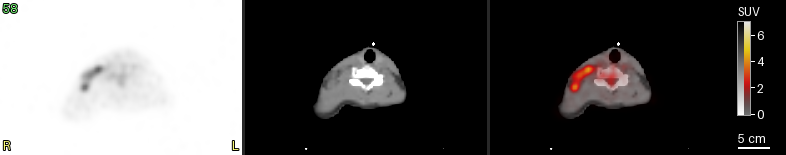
Axial 18F-FDG PET/CT slices; each shows PET in inverted grey, CT and fused PET/CT.
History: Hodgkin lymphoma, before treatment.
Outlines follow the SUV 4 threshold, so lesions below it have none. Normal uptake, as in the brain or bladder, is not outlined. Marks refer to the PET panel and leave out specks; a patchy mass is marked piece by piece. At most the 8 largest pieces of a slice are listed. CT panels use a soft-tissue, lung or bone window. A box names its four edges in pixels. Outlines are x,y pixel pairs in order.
Slice 58, neck: tumour on the right, box left=95, top=68, right=100, bottom=73, SUVmax 4.3.
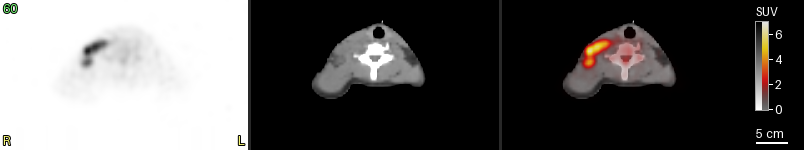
Slice 60, lower neck and thoracic inlet: tumour on the right, outline [96,42,85,48,86,56,106,45,106,44], SUVmax 6.4.
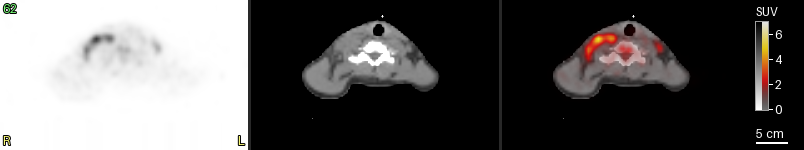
Slice 62, lower neck and thoracic inlet: tumour on the right, box left=93, top=37, right=100, bottom=43, SUVmax 5.5.
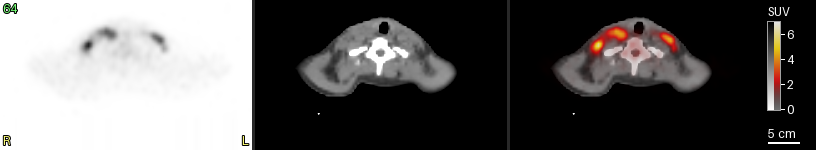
Slice 64, lower neck and thoracic inlet:
- On the right, box left=85, top=42, right=92, bottom=50, SUVmax 6.1
- On the right, box left=105, top=30, right=112, bottom=37, SUVmax 4.4
- On the left, box left=155, top=35, right=162, bottom=42, SUVmax 4.6
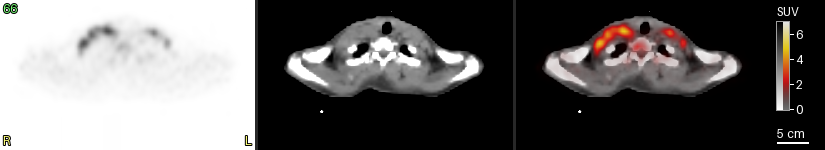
Slice 66, lower neck and thoracic inlet:
- On the right, box left=80, top=40, right=88, bottom=48, SUVmax 4.8
- On the right, box left=105, top=28, right=112, bottom=33, SUVmax 4.9
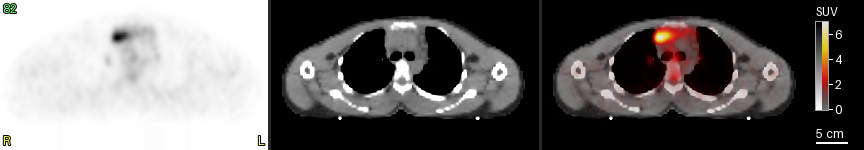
Slice 82, chest: tumour on the right, box left=113, top=32, right=128, bottom=43, SUVmax 6.9.
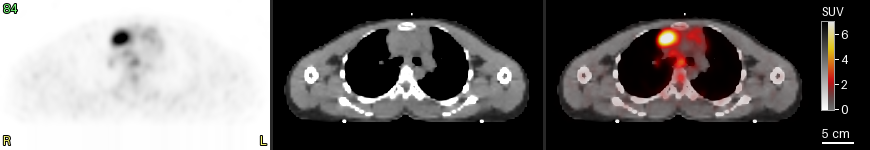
Slice 84, chest: tumour on the right, box left=112, top=30, right=130, bottom=45, SUVmax 8.8.
These slices show tumour from the neck to the chest, on both sides; the highest SUV on them is 8.8.